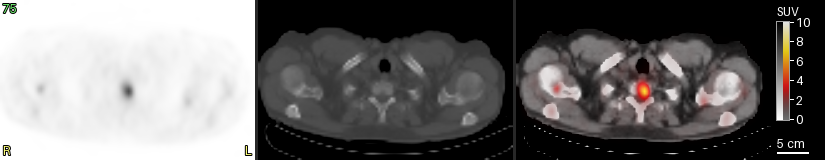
Axial 18F-FDG PET/CT slices; each shows PET in inverted grey, CT and fused PET/CT.
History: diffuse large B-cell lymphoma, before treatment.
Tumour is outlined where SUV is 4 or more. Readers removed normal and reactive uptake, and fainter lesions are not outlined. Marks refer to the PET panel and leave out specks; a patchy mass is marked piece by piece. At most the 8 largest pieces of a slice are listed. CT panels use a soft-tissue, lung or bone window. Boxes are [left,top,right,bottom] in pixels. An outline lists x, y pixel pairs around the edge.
Slice 75, lower neck and thoracic inlet: tumour in bone, near the midline, box [122,85,133,98], SUVmax 7.0.
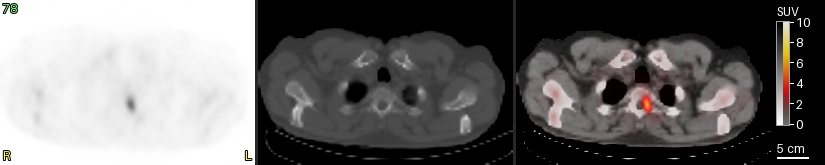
Slice 78, lower neck and thoracic inlet: tumour in bone, near the midline, box [127,100,135,110], SUVmax 5.8.
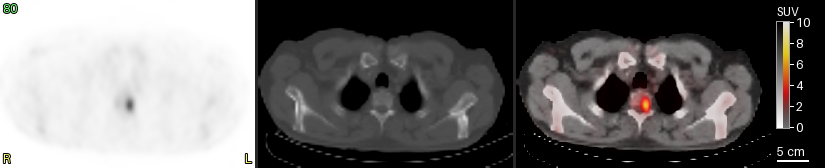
Slice 80, lower neck and thoracic inlet: tumour in bone, near the midline, box [125,100,133,110], SUVmax 6.3.
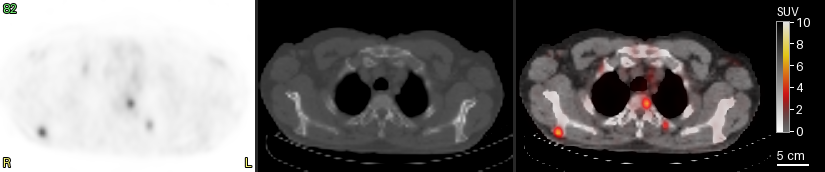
Slice 82, lower neck and thoracic inlet:
- In bone, on the right, box [40,130,45,137], SUVmax 5.8
- In bone, near the midline, box [127,100,133,107], SUVmax 5.7
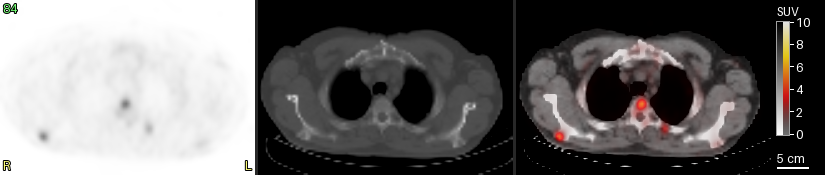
Slice 84, chest:
- In bone, on the right, box [40,135,45,140], SUVmax 4.9
- In bone, near the midline, box [122,100,128,108], SUVmax 5.3
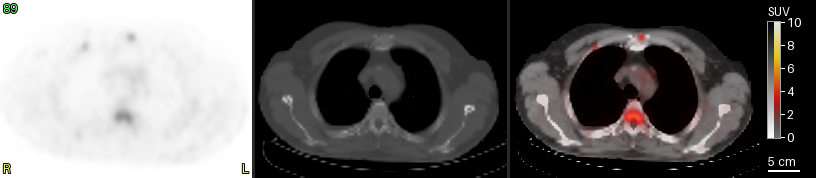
Slice 89, chest: tumour in bone, near the midline, box [117,115,130,120], SUVmax 4.3.
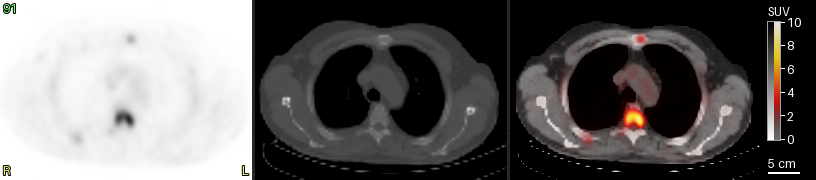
Slice 91, chest: tumour in bone, near the midline, box [115,110,135,127], SUVmax 9.0.
These slices show tumour from the thoracic inlet to the chest, in bone; the highest SUV on them is 9.0.